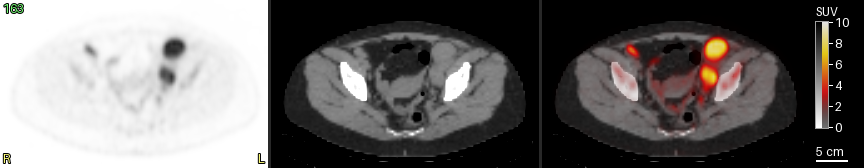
Axial 18F-FDG PET/CT slices; each shows PET in inverted grey, CT and fused PET/CT.
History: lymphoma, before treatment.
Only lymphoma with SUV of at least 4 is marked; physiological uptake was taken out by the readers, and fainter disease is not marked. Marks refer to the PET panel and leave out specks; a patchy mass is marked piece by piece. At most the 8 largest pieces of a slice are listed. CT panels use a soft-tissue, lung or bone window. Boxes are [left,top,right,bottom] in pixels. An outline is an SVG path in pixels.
Slice 163, pelvis:
- On the right, box [85,48,95,55], SUVmax 5.5
- On the left, box [160,65,175,85], SUVmax 8.1
- On the left, outline M171 38L163 45V55L168 60H175L185 52V43L178 38Z, SUVmax 8.6
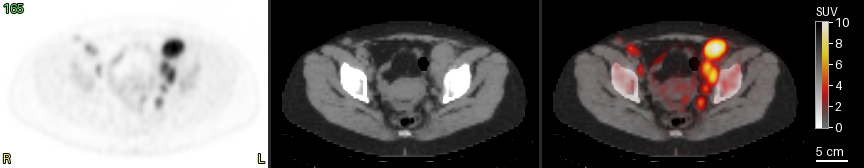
Slice 165, pelvis: tumour on the left, outline M173 38L166 40L163 45L165 59L160 64V72L169 83L175 80V68L170 66L168 62L177 58L185 50V43L182 40Z, SUVmax 10.3.
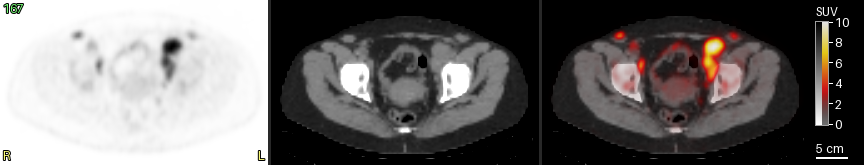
Slice 167, pelvis: tumour on the left, outline M172 37L163 43V58L160 61L168 80L173 77L175 70V63L170 57L177 55L183 47L177 37Z, SUVmax 10.1.
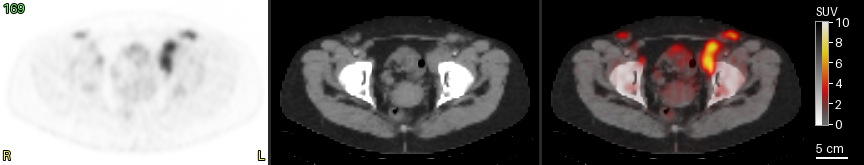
Slice 169, pelvis:
- In the groin or lower iliac region, on the left, outline M168 39L160 53V67L167 73L173 69V54L179 46Z, SUVmax 7.6
- In the groin or lower iliac region, on the left, box [185,32,195,40], SUVmax 5.9
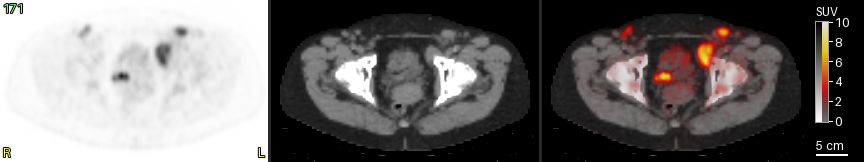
Slice 171, pelvis:
- In the groin or lower iliac region, on the left, box [155,45,170,67], SUVmax 7.6
- In the groin or lower iliac region, on the left, box [176,27,188,37], SUVmax 6.8
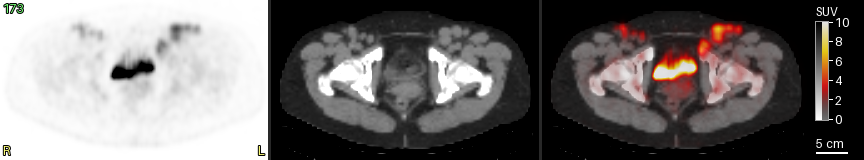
Slice 173, pelvis:
- In the groin or lower iliac region, on the left, box [158,40,165,53], SUVmax 5.5
- In the groin or lower iliac region, on the left, outline M173 25L170 28V34L173 40H180V34L184 30H190V24L183 27Z, SUVmax 7.2
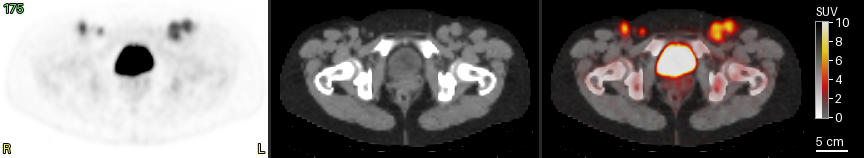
Slice 175, pelvis:
- In the groin or lower iliac region, on the right, box [80,23,85,35], SUVmax 7.0
- In the groin or lower iliac region, on the left, box [168,20,193,40], SUVmax 7.4
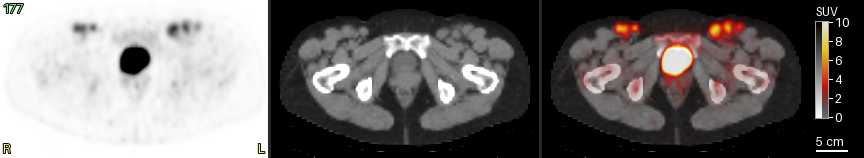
Slice 177, pelvis:
- In the groin or lower iliac region, on the right, box [73,25,87,33], SUVmax 7.0
- In the groin or lower iliac region, on the right, box [90,25,95,30], SUVmax 6.1
- In the groin or lower iliac region, on the left, box [168,23,190,38], SUVmax 8.3
On these slices: tumour at the level of the pelvis, partly in the groin or lower iliac region, on both sides, SUVmax 10.3.
Tissue diagnosis: follicular lymphoma.